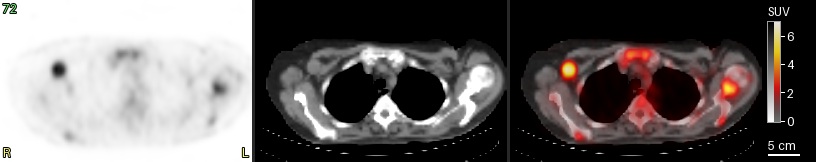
FDG PET/CT cross-sections from the top down: PET, CT and both together.
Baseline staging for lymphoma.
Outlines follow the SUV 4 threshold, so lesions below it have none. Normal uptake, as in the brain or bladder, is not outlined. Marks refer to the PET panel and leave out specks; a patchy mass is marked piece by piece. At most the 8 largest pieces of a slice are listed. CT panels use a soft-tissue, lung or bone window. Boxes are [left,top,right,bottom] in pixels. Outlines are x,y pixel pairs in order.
Slice 72, chest:
- In the axilla, on the right, box [52,62,65,77], SUVmax 6.6
- In bone, on the left, box [215,85,222,92], SUVmax 5.2
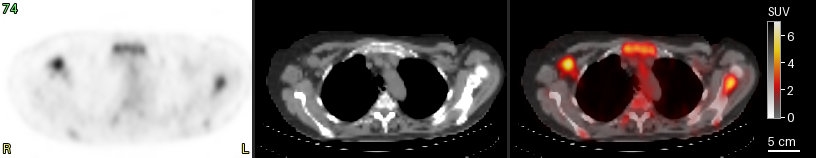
Slice 74, chest:
- In the axilla, on the right, box [52,60,62,70], SUVmax 6.2
- In bone, on the left, box [217,80,225,88], SUVmax 4.9
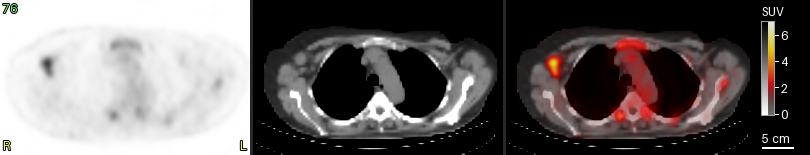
Slice 76, chest: tumour in the axilla, on the right, box [45,60,50,72], SUVmax 5.3.
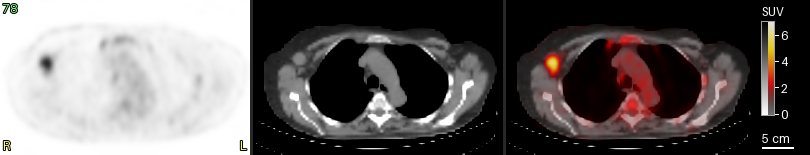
Slice 78, chest: tumour in the axilla, on the right, box [42,57,52,70], SUVmax 5.9.
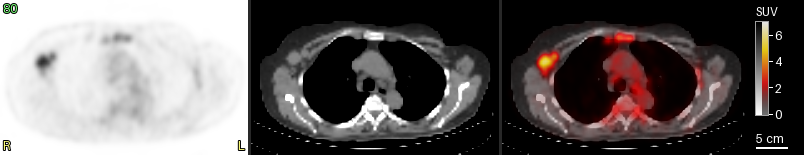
Slice 80, chest: tumour in the axilla, on the right, box [38,57,50,68], SUVmax 5.8.
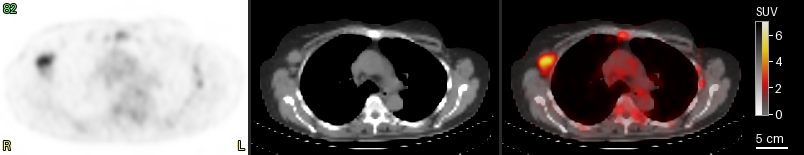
Slice 82, chest: tumour in the axilla, on the right, box [38,57,50,67], SUVmax 5.7.
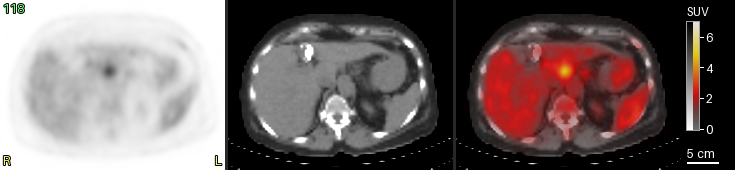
Slice 118, abdomen: tumour near the midline, box [105,67,113,75], SUVmax 4.9.
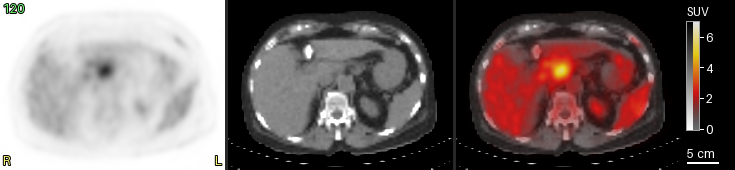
Slice 120, abdomen: tumour near the midline, box [97,63,113,78], SUVmax 5.8.
These slices show tumour from the chest to the abdomen, mostly in the axilla and bone, on both sides; the highest SUV on them is 6.6.
Tissue diagnosis: follicular lymphoma.